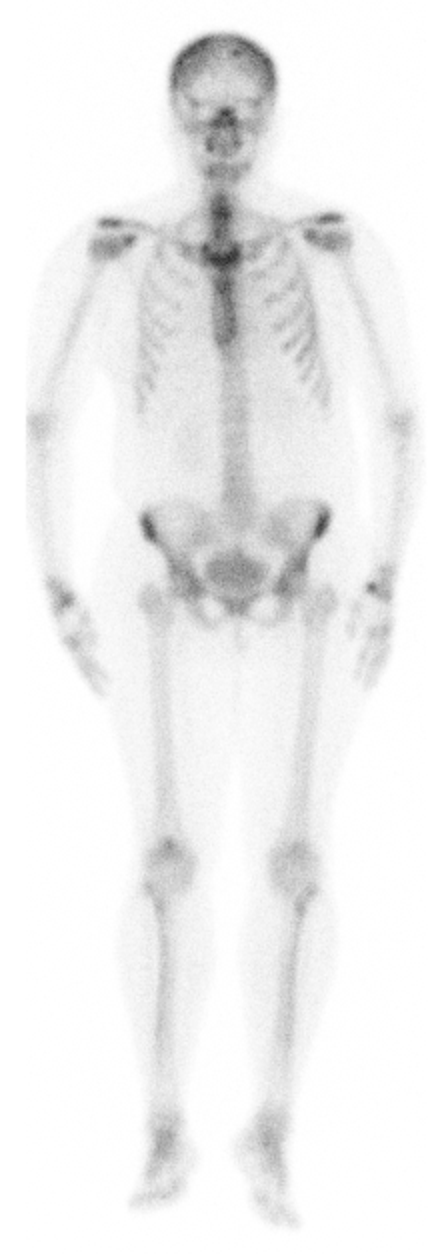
Anterior.
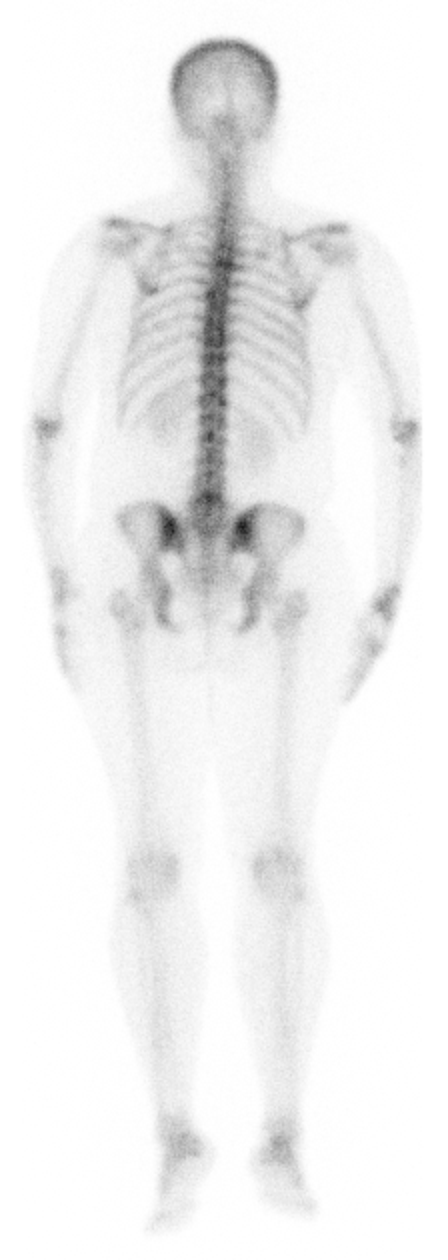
Posterior.
Planar whole-body bone scan, 99mTc-MDP.
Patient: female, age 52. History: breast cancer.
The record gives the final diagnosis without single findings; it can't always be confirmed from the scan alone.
Impression: bone metastases.